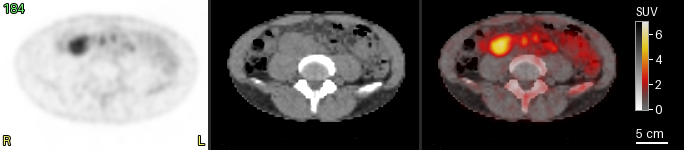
Axial 18F-FDG PET/CT slices; each shows PET in inverted grey, CT and fused PET/CT.
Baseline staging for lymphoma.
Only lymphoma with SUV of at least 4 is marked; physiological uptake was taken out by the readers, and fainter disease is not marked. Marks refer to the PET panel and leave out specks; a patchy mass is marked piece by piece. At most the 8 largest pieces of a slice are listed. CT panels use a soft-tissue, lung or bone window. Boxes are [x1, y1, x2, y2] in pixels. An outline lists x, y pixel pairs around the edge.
Slice 184, abdomen: tumour on the right, box [70, 38, 87, 53], SUVmax 6.0.
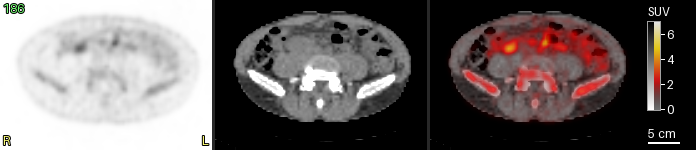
Slice 186, pelvis: tumour on the right, box [78, 45, 82, 50], SUVmax 4.4.
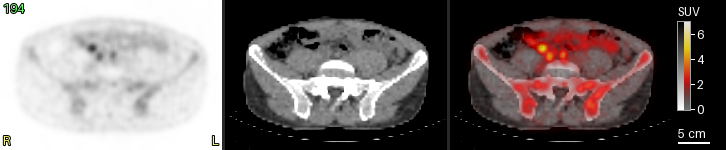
Slice 194, pelvis: tumour on the right, box [90, 45, 95, 50], SUVmax 5.6.
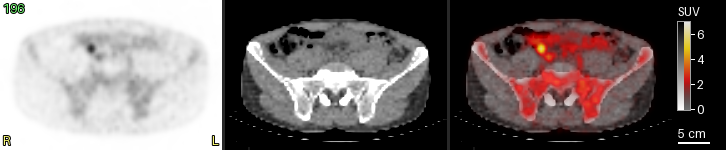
Slice 196, pelvis: tumour on the right, box [87, 45, 95, 53], SUVmax 6.1.
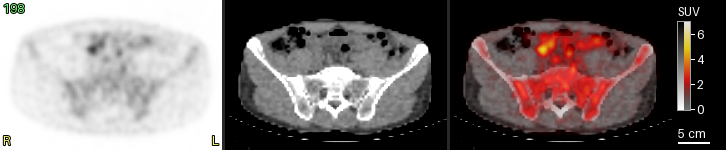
Slice 198, pelvis: tumour on the right, box [90, 45, 97, 53], SUVmax 5.4.
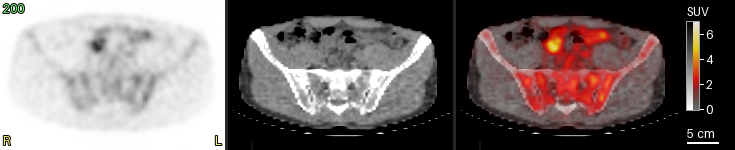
Slice 200, pelvis: tumour on the right, box [92, 40, 105, 52], SUVmax 6.0.
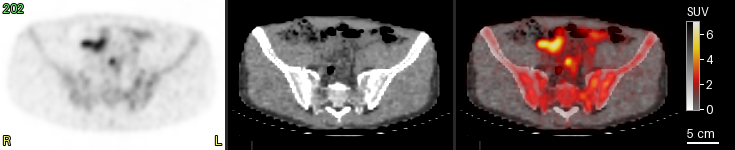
Slice 202, pelvis: tumour on the right, outline [101, 37, 96, 42, 85, 40, 82, 46, 91, 47, 95, 52, 100, 52, 105, 47, 105, 38], SUVmax 6.6.
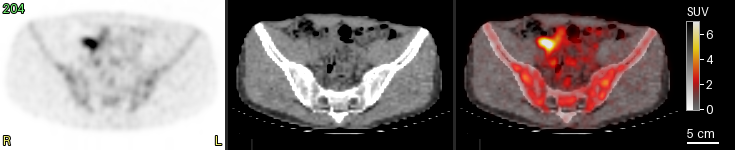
Slice 204, pelvis: tumour on the right, outline [86, 37, 81, 44, 95, 52, 100, 47, 103, 37, 94, 40], SUVmax 10.3.
On these slices: tumour from the abdomen to the pelvis, on the right, SUVmax 10.3.
Tissue diagnosis: follicular lymphoma.